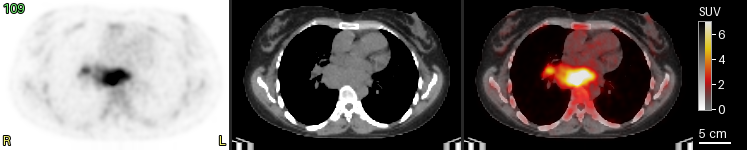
FDG PET/CT cross-sections from the top down: PET, CT and both together.
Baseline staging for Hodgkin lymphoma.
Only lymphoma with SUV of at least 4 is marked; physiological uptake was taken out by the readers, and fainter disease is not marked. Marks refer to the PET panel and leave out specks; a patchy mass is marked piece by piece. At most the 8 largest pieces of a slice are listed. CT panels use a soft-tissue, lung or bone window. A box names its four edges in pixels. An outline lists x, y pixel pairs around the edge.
Slice 109, chest:
- On the right, box left=82, top=69, right=90, bottom=74, SUVmax 5.0
- In the mediastinum, near the midline, outline [106, 69, 101, 70, 101, 74, 97, 76, 97, 80, 103, 86, 115, 87, 119, 84, 123, 84, 131, 77, 126, 70, 123, 69], SUVmax 11.2
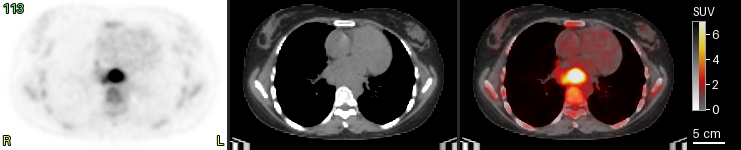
Slice 113, chest: tumour in the mediastinum, near the midline, box left=102, top=69, right=126, bottom=84, SUVmax 14.2.
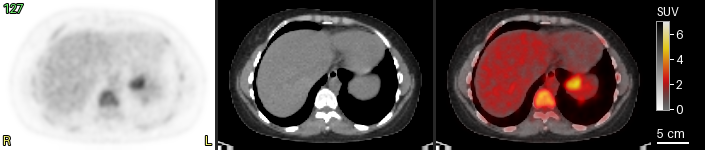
Slice 127, diaphragm: tumour on the left, box left=131, top=79, right=143, bottom=89, SUVmax 5.2.
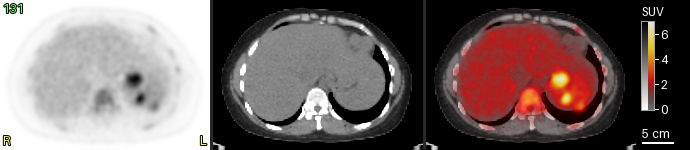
Slice 131, diaphragm:
- On the left, box left=126, top=73, right=142, bottom=87, SUVmax 6.9
- On the left, box left=137, top=93, right=145, bottom=104, SUVmax 6.7
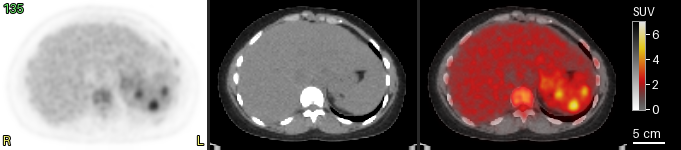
Slice 135, abdomen:
- On the left, box left=135, top=91, right=142, bottom=97, SUVmax 4.9
- In the spleen, box left=149, top=101, right=157, bottom=109, SUVmax 5.8
- In the spleen, box left=163, top=89, right=166, bottom=94, SUVmax 4.6
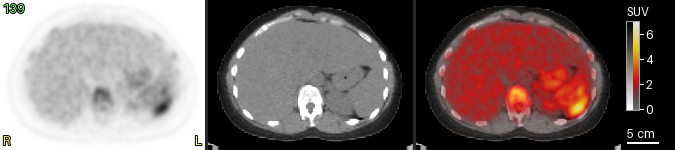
Slice 139, abdomen: tumour in the spleen, outline [166, 99, 155, 108, 155, 112, 158, 115, 164, 113, 169, 106, 169, 99], SUVmax 5.9.
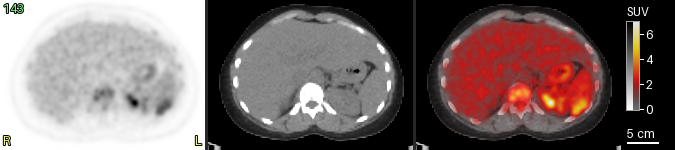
Slice 143, abdomen: tumour in the spleen, box left=157, top=101, right=171, bottom=113, SUVmax 4.8.
On these slices: tumour from the chest to the abdomen, mostly in the mediastinum and the spleen, on both sides, SUVmax 14.2.